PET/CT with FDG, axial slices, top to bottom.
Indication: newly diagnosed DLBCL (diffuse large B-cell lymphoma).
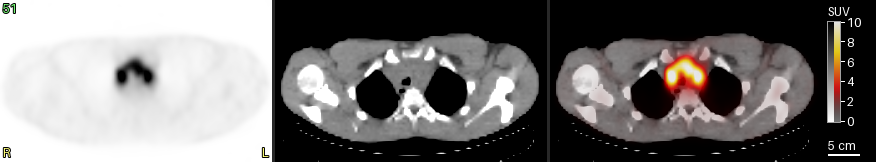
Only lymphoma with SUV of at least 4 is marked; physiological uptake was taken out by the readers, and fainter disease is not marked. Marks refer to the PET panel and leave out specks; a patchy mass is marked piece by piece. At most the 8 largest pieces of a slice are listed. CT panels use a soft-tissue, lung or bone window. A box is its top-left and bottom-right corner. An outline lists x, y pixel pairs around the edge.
Slice 51, chest: tumour in the mediastinum, on both sides of the midline, outline [131, 57, 115, 70, 117, 86, 124, 87, 132, 75, 145, 87, 152, 87, 155, 84, 155, 71, 139, 57], SUVmax 13.2.
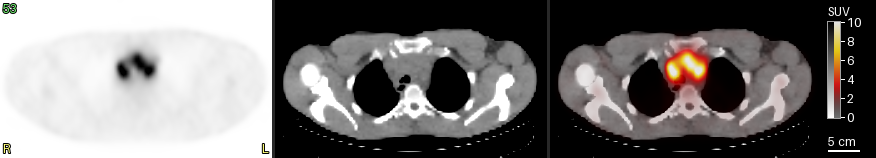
Slice 53, chest: tumour in the mediastinum, on both sides of the midline, outline [133, 53, 117, 64, 117, 77, 120, 80, 129, 80, 134, 68, 145, 80, 154, 78, 157, 72, 155, 61, 142, 53], SUVmax 11.6.
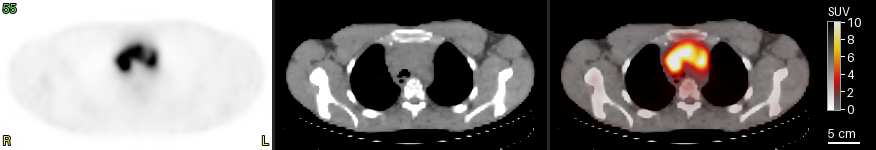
Slice 55, chest: tumour in the mediastinum, on both sides of the midline, outline [131, 42, 117, 53, 115, 65, 117, 69, 126, 75, 132, 72, 133, 63, 139, 63, 148, 70, 157, 70, 157, 50, 143, 42], SUVmax 13.5.
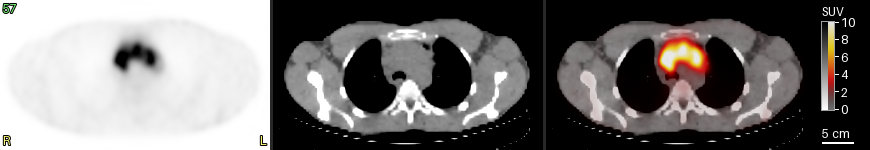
Slice 57, chest: tumour in the mediastinum, on both sides of the midline, outline [137, 40, 124, 42, 115, 51, 112, 64, 121, 73, 128, 71, 131, 63, 141, 63, 151, 70, 158, 66, 160, 58, 158, 54, 149, 45], SUVmax 12.5.
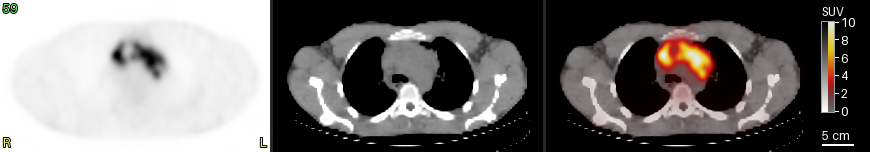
Slice 59, chest:
- In the mediastinum, on the right, box (112, 42), (128, 67), SUVmax 10.8
- In the mediastinum, on the left, outline [133, 42, 130, 59, 139, 60, 156, 81, 160, 77, 160, 71, 165, 67, 165, 58, 154, 47, 146, 47, 139, 42], SUVmax 10.4
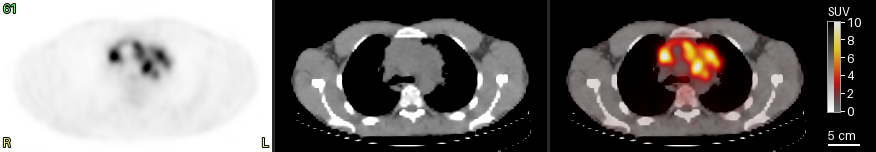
Slice 61, chest:
- On the right, box (107, 43), (122, 65), SUVmax 11.7
- In the mediastinum, on the left, outline [133, 40, 132, 49, 143, 75, 157, 79, 160, 76, 157, 70, 159, 65, 165, 70, 170, 69, 170, 58, 161, 47, 146, 47, 141, 42], SUVmax 11.2
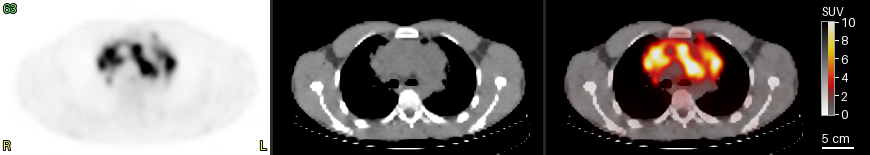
Slice 63, chest: tumour in the mediastinum, on both sides of the midline, outline [114, 42, 102, 49, 97, 59, 98, 70, 112, 72, 125, 62, 118, 51, 122, 45, 126, 45, 130, 49, 130, 59, 137, 66, 141, 78, 154, 80, 160, 74, 160, 64, 161, 63, 162, 71, 169, 78, 178, 66, 178, 61, 164, 47, 156, 45, 152, 49, 155, 54, 153, 62, 145, 56, 143, 46, 139, 42], SUVmax 14.8.
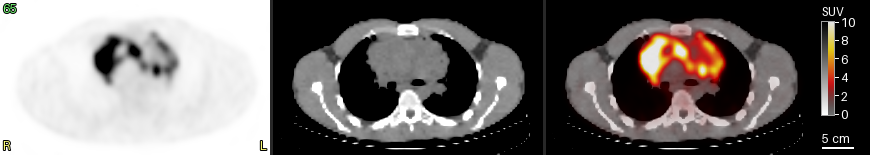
Slice 65, chest: tumour in the mediastinum, on both sides of the midline, outline [153, 33, 155, 47, 165, 57, 163, 65, 157, 60, 146, 62, 143, 59, 143, 49, 132, 40, 127, 40, 119, 35, 108, 35, 105, 38, 105, 41, 92, 56, 92, 64, 108, 85, 113, 81, 113, 74, 118, 66, 126, 58, 131, 58, 144, 73, 148, 70, 154, 78, 162, 75, 166, 75, 169, 78, 173, 76, 178, 66, 178, 59, 170, 46], SUVmax 15.8.
These slices show tumour at the level of the chest, in the mediastinum, on both sides; the highest SUV on them is 15.8.